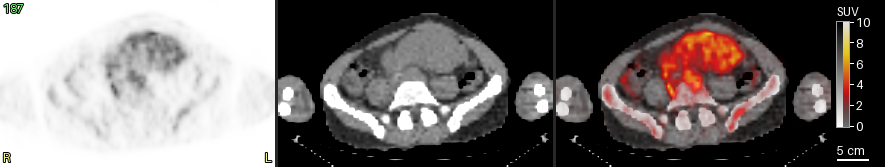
FDG PET/CT cross-sections from the top down: PET, CT and both together.
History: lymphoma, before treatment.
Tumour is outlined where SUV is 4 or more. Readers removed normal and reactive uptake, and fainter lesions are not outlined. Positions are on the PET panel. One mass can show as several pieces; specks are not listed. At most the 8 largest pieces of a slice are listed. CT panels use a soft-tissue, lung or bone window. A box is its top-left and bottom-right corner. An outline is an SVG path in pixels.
Slice 187, pelvis:
- On the right, box (106, 62), (120, 79), SUVmax 6.5
- On the right, box (111, 82), (120, 97), SUVmax 6.9
- On the right, box (120, 47), (126, 53), SUVmax 4.5
- Mainly on the left, crossing the midline, outline M144 32L142 35H130L126 43L132 46L133 50H137L139 44H145L151 62L155 61L157 51L164 61V70L170 69L168 53L176 55L173 64H181L184 53L172 38L162 35L160 40L157 32Z, SUVmax 7.3
- Near the midline, outline M130 70L129 82H136L138 88H143L146 80Z, SUVmax 5.5
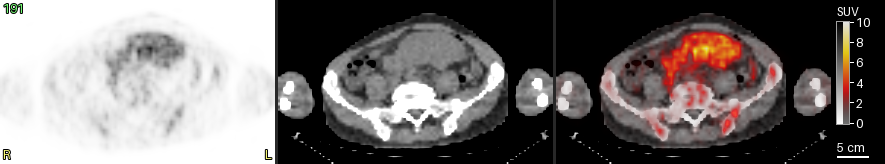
Slice 191, pelvis:
- On the right, box (108, 61), (114, 67), SUVmax 5.0
- On both sides of the midline, outline M147 32L145 35H135L134 36L143 39L139 47H136L134 41H129L124 53H117H116L122 57L117 59V69L111 71L116 80V79L117 71L123 69L120 63L129 60L133 47L137 51L138 61L151 59L155 53L158 57L155 64V65L159 59H163L164 67L170 66L171 59L184 55V47L169 35H151Z, SUVmax 9.0
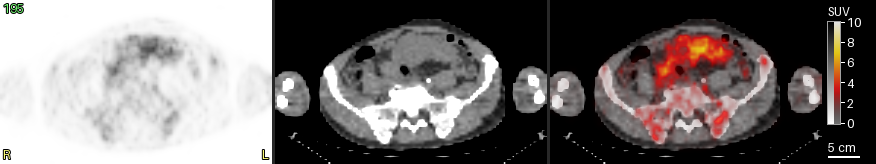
Slice 195, pelvis:
- On the right, outline M120 59L113 67L107 68L112 77L120 72V63L126 61V60Z, SUVmax 6.1
- On the left, outline M147 38L142 44L137 42L140 50L138 55L142 62L151 56L162 59L166 56L171 59L175 55L172 47L165 50L157 38Z, SUVmax 7.3
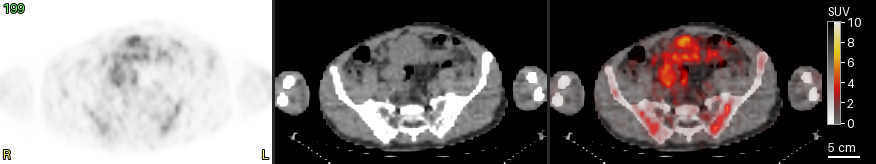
Slice 199, pelvis:
- On the right, outline M114 62L111 81L119 88L123 77L117 75L120 65Z, SUVmax 5.7
- On the right, box (123, 53), (129, 61), SUVmax 5.6
- Near the midline, box (126, 35), (140, 47), SUVmax 6.1
- Near the midline, box (132, 53), (140, 61), SUVmax 5.9
- On the left, box (143, 53), (149, 59), SUVmax 5.1
- In bone, on the left, box (175, 106), (178, 114), SUVmax 4.8
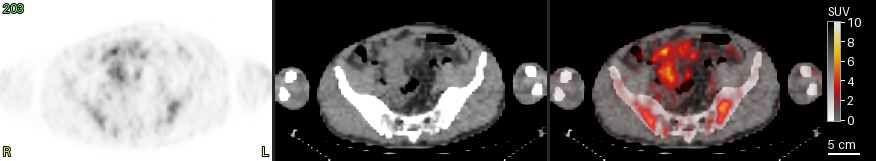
Slice 203, pelvis:
- On the right, box (108, 47), (120, 56), SUVmax 7.9
- On the right, outline M118 61L116 67L108 71L122 82L126 78L119 60Z, SUVmax 6.4
- Near the midline, box (129, 47), (134, 55), SUVmax 4.3
- On the left, box (141, 56), (146, 59), SUVmax 4.8
- In bone, on the left, box (170, 102), (178, 114), SUVmax 5.4
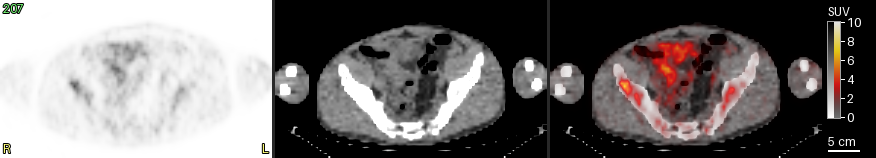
Slice 207, pelvis:
- On the right, box (111, 64), (123, 76), SUVmax 5.8
- Near the midline, box (123, 44), (137, 61), SUVmax 5.3
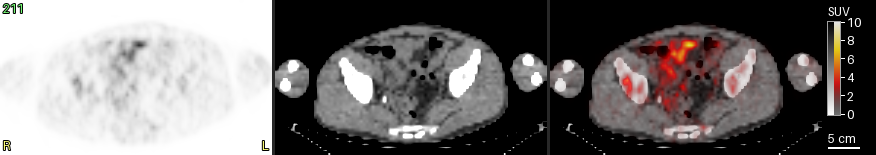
Slice 211, pelvis: tumour near the midline, outline M132 41L128 52L123 50L120 54L129 61L135 60L136 50L146 46V41Z, SUVmax 8.3.
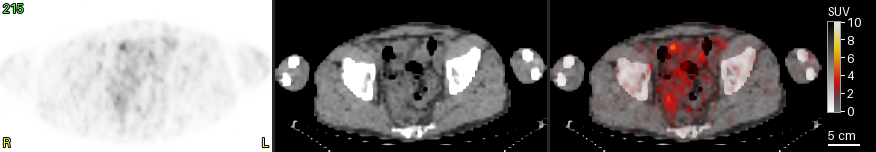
Slice 215, pelvis: tumour on the right, box (120, 44), (126, 50), SUVmax 5.8.
These slices show tumour at the level of the pelvis, on both sides; the highest SUV on them is 9.0.
Histology: follicular lymphoma.